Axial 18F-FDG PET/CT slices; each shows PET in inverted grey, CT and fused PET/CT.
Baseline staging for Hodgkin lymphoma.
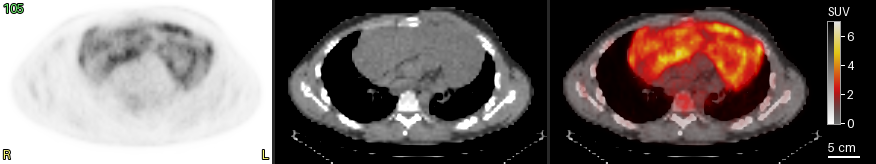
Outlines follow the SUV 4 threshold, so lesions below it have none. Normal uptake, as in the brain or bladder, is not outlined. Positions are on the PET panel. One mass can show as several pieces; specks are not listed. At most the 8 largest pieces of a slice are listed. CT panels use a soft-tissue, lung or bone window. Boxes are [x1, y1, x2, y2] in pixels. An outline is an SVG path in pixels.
Slice 105, chest: tumour in the mediastinum, on the right, outline M133 47L126 50L124 56H109L108 61L111 63L107 66H108L114 67L118 62H127L139 56Z, SUVmax 5.7; on the left, outline M165 23L164 29L167 32L190 35L180 26Z, SUVmax 5.5; on the left, box [167, 61, 173, 70], SUVmax 4.9; on the left, box [178, 73, 187, 82], SUVmax 4.4; on the left, box [187, 50, 196, 64], SUVmax 5.2; in the axilla, on the left, box [208, 47, 211, 55], SUVmax 5.4.
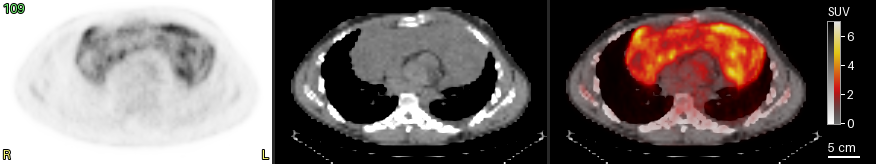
Slice 109, chest: tumour on the right, box [82, 29, 94, 44], SUVmax 5.8; on the right, box [108, 56, 111, 61], SUVmax 5.0; in the mediastinum, on the right, box [120, 50, 126, 59], SUVmax 5.4; on the left, outline M170 24L161 28L164 32L190 37L183 26Z, SUVmax 6.0; on the left, outline M186 40L178 52L183 60L189 53L197 52L187 45Z, SUVmax 5.6; on the left, box [178, 65, 193, 82], SUVmax 5.4; in the axilla, on the left, box [211, 47, 214, 52], SUVmax 4.3.
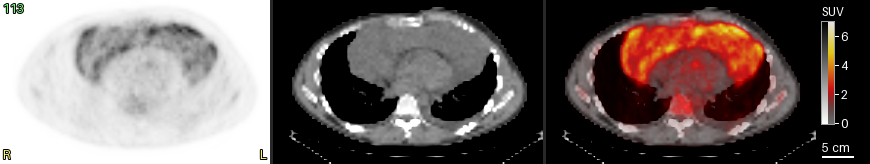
Slice 113, chest: tumour on the right, box [82, 29, 94, 38], SUVmax 5.4; on the right, box [94, 62, 100, 70], SUVmax 4.4; on the right, box [109, 53, 114, 56], SUVmax 4.2; on the right, box [120, 44, 129, 53], SUVmax 5.3; on the left, box [147, 26, 158, 35], SUVmax 5.6; on the left, outline M175 23L165 28L174 35L181 32L183 35L202 38L196 29L177 26Z, SUVmax 6.3; in the axilla, on the left, box [208, 44, 217, 56], SUVmax 5.2.
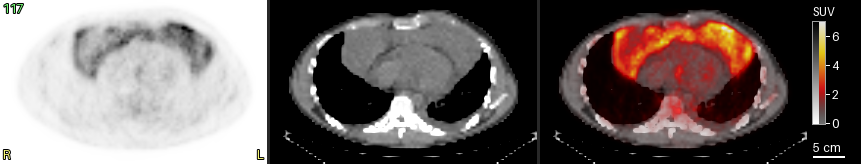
Slice 117, chest: tumour on the right, box [76, 29, 85, 41], SUVmax 5.2; on the right, box [97, 53, 103, 58], SUVmax 4.7; on both sides of the midline, outline M143 29L129 35L124 32L120 42L113 45L114 46L122 47L128 44L131 38L142 32L144 33V38L152 41L150 33Z, SUVmax 6.1; on the left, outline M169 23L164 27L167 37H176L170 30L172 29L179 33L180 38L183 35L185 39L179 46L186 47L189 53L197 42L194 40V30L181 23Z, SUVmax 8.2; in the axilla, on the left, box [205, 44, 211, 59], SUVmax 5.4.
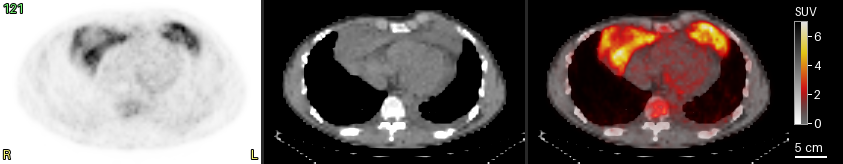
Slice 121, chest: tumour on the right, outline M77 28L73 46L81 47L79 37L86 30L85 29L81 32Z, SUVmax 5.3; on the right, outline M104 28L103 32L110 37L82 54L85 64L98 62L102 55L100 51L104 47H111L118 41L122 45L126 40L125 35H112Z, SUVmax 6.8; on the left, outline M170 22L173 31L165 32V38L172 42L174 32H180L189 51L195 47L199 50H200L196 35L191 34L188 27Z, SUVmax 7.1; on the left, box [176, 35, 179, 41], SUVmax 4.9.
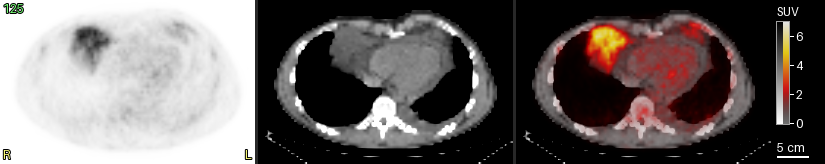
Slice 125, chest: tumour on the right, outline M90 26L76 30V40L94 58V51L108 44V38L103 37L99 29H92Z, SUVmax 6.2.
These slices show tumour at the level of the chest, partly in the mediastinum, on both sides; the highest SUV on them is 8.2.